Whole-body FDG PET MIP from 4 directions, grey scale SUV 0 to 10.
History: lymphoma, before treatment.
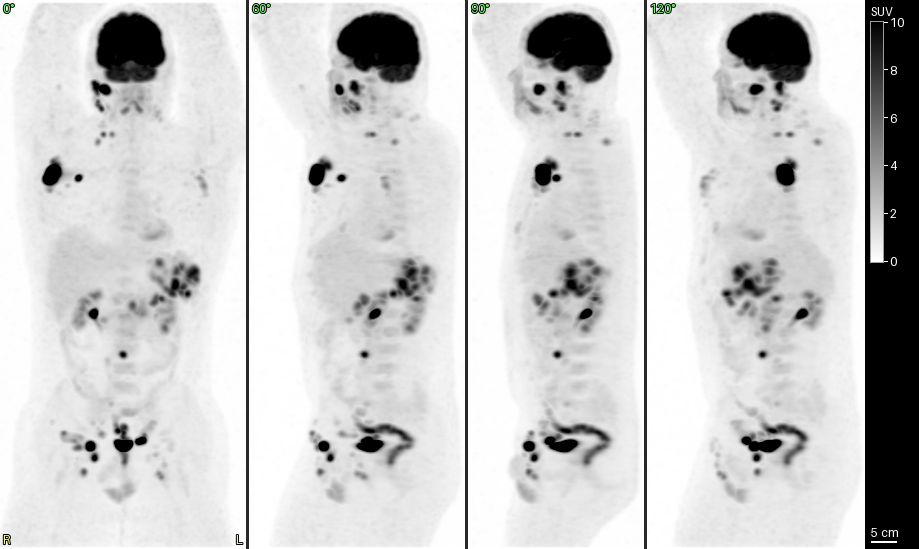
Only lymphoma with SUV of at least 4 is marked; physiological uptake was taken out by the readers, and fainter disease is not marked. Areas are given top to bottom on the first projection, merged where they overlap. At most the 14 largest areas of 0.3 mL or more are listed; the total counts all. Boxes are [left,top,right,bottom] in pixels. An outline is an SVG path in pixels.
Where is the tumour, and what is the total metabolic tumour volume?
1. Outline M94 79L92 81V91L96 97L100 93L102 95H110L112 93V87L108 83H101Z: from the skull base to the neck, on the right, 17 mL, SUVmax 17.0.
2. Box [96,99,104,111]: at the level of the neck, on the right, 3.8 mL, SUVmax 9.9.
3. Box [100,133,106,137]: at the level of the neck, on the right, 1.0 mL, SUVmax 8.2.
4. Outline M50 159V164L46 167L42 175V183L50 188L48 191H52V188L64 177L62 163L58 159Z: in the axilla, on the right, 43 mL, SUVmax 36.2.
5. Box [74,173,84,183]: at the level of the chest, on the right, 3.2 mL, SUVmax 21.3.
6. Box [156,259,164,267]: from the diaphragm to the abdomen, on the left, 5.4 mL, SUVmax 7.2.
7. Outline M178 263L174 265L172 269V278L170 279L169 287L164 284L162 277H155L152 275V279L162 286L164 293L168 294V297H178L179 295L180 297L190 299L192 291L188 288V286L200 283V269L196 265L187 267L184 263Z: in the spleen, 95 mL, SUVmax 11.8.
8. Box [150,293,160,307]: at the level of the abdomen, on the left, 4.6 mL, SUVmax 7.9.
9. Outline M130 301L128 307L130 311L140 315L142 311L136 308V301Z: at the level of the abdomen, on the left, 4.1 mL, SUVmax 7.3.
10. Box [118,351,128,359]: at the level of the abdomen, near the midline, 2.9 mL, SUVmax 13.0.
11. Box [134,433,148,445]: at the level of the pelvis, on the left, 8.8 mL, SUVmax 32.5.
12. Box [72,439,82,451]: at the level of the pelvis, on the right, 2.2 mL, SUVmax 7.5.
13. Outline M86 441L84 449L92 454L90 461L96 463L98 461V453H93V452L96 451V443L94 441Z: at the level of the pelvis, on the right, 12 mL, SUVmax 29.7.
14. Box [80,469,86,475]: in the groin or lower iliac region, on the right, 1.2 mL, SUVmax 7.5.
Total metabolic tumour volume (TMTV) 208 mL; SUVmax 36.2. Tumour above and below the diaphragm.
Tissue diagnosis: follicular lymphoma.